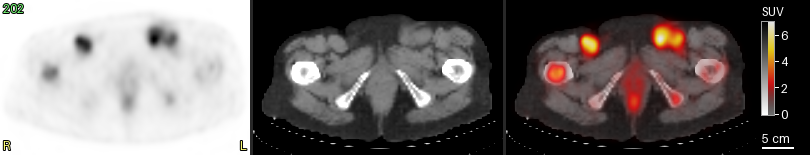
PET/CT with FDG, axial slices, top to bottom.
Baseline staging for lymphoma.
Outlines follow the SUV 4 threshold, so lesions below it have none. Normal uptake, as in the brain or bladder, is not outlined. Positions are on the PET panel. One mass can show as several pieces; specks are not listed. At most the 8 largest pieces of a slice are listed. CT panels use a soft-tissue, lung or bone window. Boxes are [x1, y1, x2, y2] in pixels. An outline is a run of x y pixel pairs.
Slice 202, pelvis: tumour in the groin or lower iliac region, on the right, box [75, 37, 90, 52], SUVmax 6.2; in the groin or lower iliac region, on the left, box [150, 27, 175, 45], SUVmax 7.3.
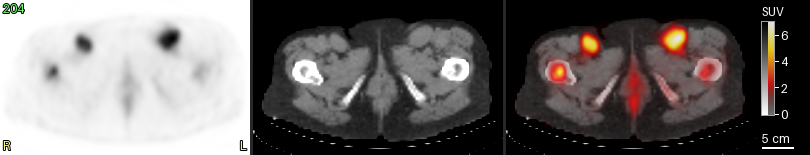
Slice 204, thighs: tumour in bone, on the right, box [50, 68, 57, 75], SUVmax 5.3; in the groin or lower iliac region, on the right, box [77, 37, 90, 50], SUVmax 5.8; in the groin or lower iliac region, on the left, box [160, 30, 180, 50], SUVmax 7.0.
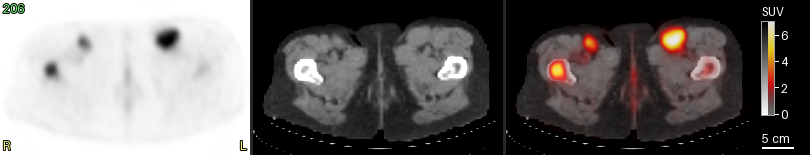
Slice 206, thighs: tumour in bone, on the right, box [45, 65, 57, 75], SUVmax 5.6; in the groin or lower iliac region, on the right, box [80, 40, 85, 45], SUVmax 4.3; in the groin or lower iliac region, on the left, box [157, 30, 178, 50], SUVmax 7.7.
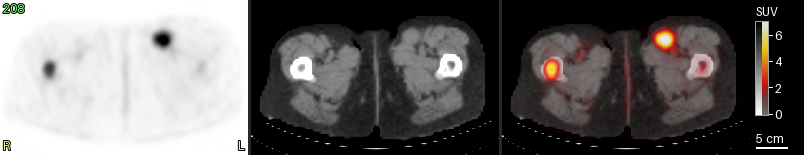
Slice 208, thighs: tumour in bone, on the right, box [45, 62, 55, 75], SUVmax 5.6; in the groin or lower iliac region, on the left, box [153, 32, 170, 48], SUVmax 8.6.
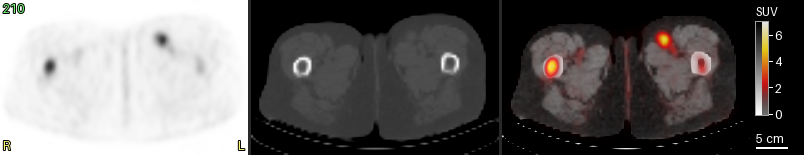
Slice 210, thighs: tumour in bone, on the right, box [45, 62, 55, 72], SUVmax 5.6; in the groin or lower iliac region, on the left, box [158, 35, 165, 45], SUVmax 5.5.
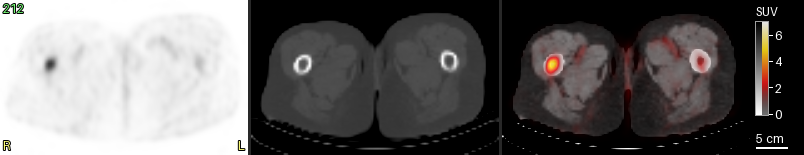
Slice 212, thighs: tumour in bone, on the right, box [48, 60, 55, 70], SUVmax 5.4.
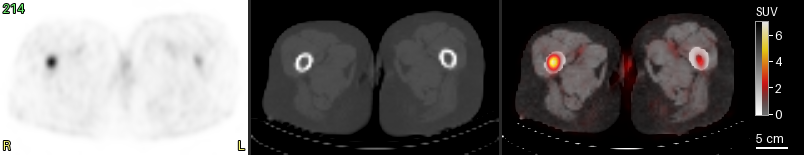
Slice 214, thighs: tumour in bone, on the right, box [48, 57, 55, 67], SUVmax 6.4.
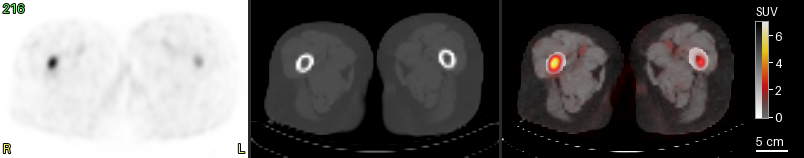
Slice 216, thighs: tumour in bone, on the right, box [48, 58, 58, 68], SUVmax 6.3.
These slices show tumour from the pelvis to the thighs, in the groin or lower iliac region and bone, on both sides; the highest SUV on them is 8.6.
Tissue diagnosis: follicular lymphoma.